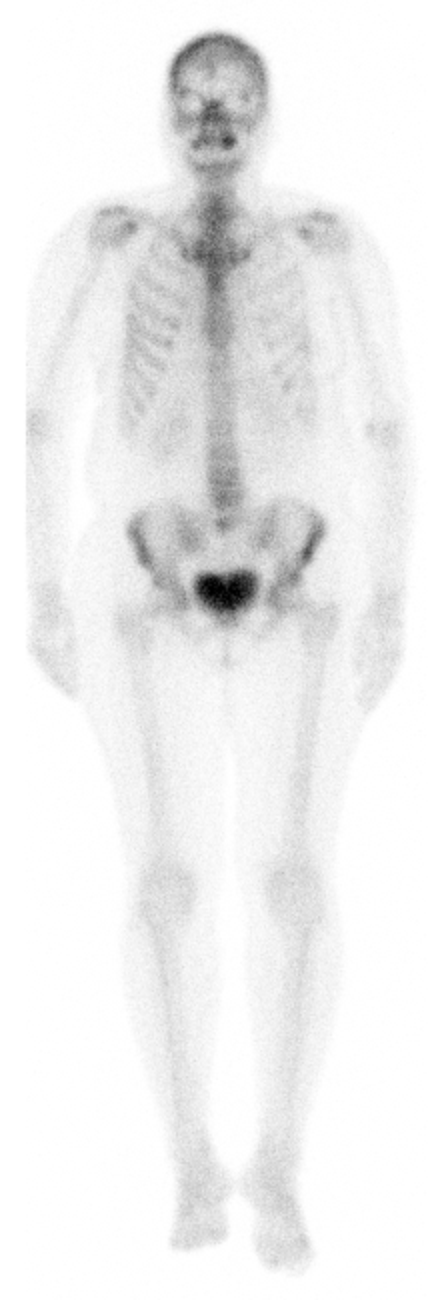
Anterior projection.
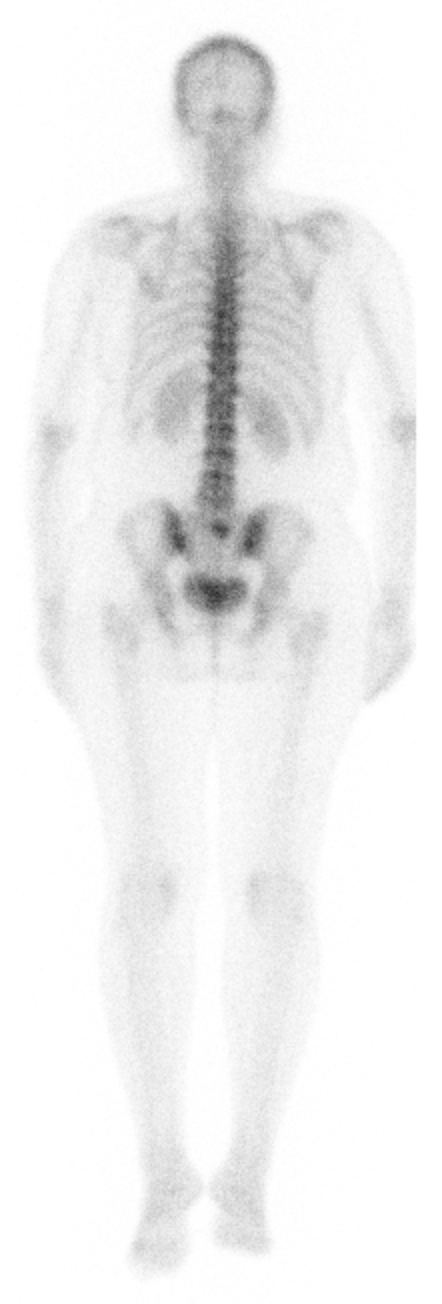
Posterior projection.
Planar whole-body bone scan, 99mTc-MDP.
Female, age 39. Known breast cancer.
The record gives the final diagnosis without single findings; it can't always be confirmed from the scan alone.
Final read: no bone metastases.